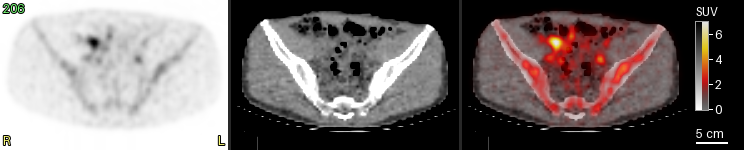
PET/CT with FDG, axial slices, top to bottom.
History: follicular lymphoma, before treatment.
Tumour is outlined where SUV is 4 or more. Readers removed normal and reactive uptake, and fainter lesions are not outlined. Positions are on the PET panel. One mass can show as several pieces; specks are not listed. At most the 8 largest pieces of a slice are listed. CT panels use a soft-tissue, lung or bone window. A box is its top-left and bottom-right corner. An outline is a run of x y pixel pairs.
Slice 206, pelvis: tumour on the right, box (88, 38), (100, 50), SUVmax 7.6.
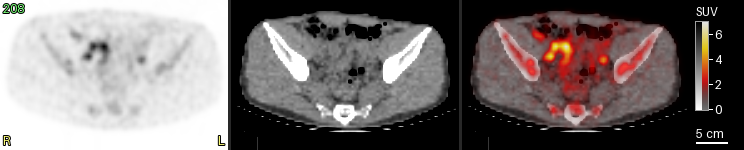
Slice 208, pelvis: tumour on the right, box (85, 53), (93, 60), SUVmax 6.0; on the right, box (90, 43), (108, 53), SUVmax 7.0.
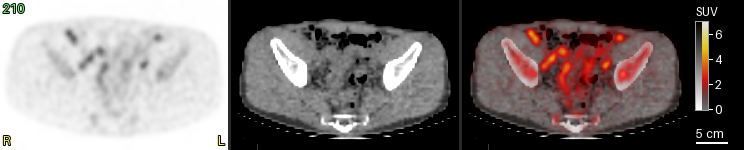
Slice 210, pelvis: tumour on the right, box (68, 33), (75, 40), SUVmax 4.7; on the right, box (88, 55), (93, 60), SUVmax 4.5.
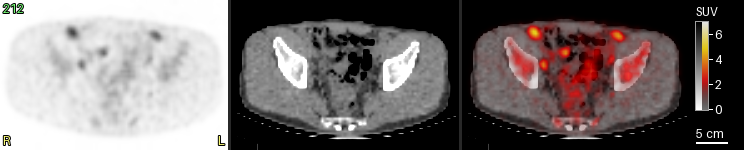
Slice 212, pelvis: tumour on the right, box (68, 30), (75, 35), SUVmax 5.2.
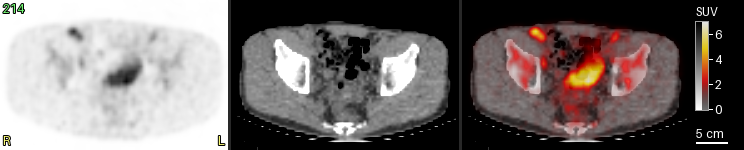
Slice 214, pelvis: tumour on the right, box (70, 30), (80, 37), SUVmax 5.7.
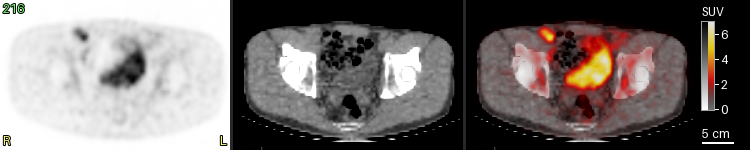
Slice 216, pelvis: tumour on the right, box (77, 30), (88, 40), SUVmax 5.9.
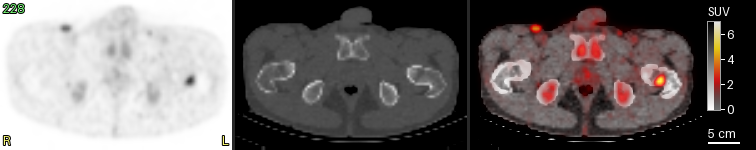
Slice 228, pelvis: tumour in bone, on the left, box (187, 78), (192, 83), SUVmax 5.4.
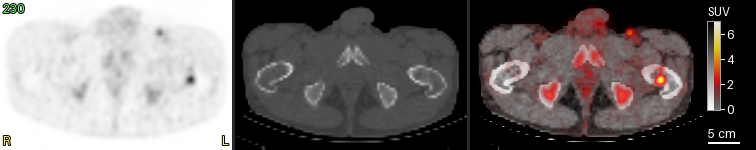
Slice 230, pelvis: tumour in bone, on the left, box (187, 78), (194, 83), SUVmax 6.2.
On these slices: tumour at the level of the pelvis, partly in bone, on both sides, SUVmax 7.6.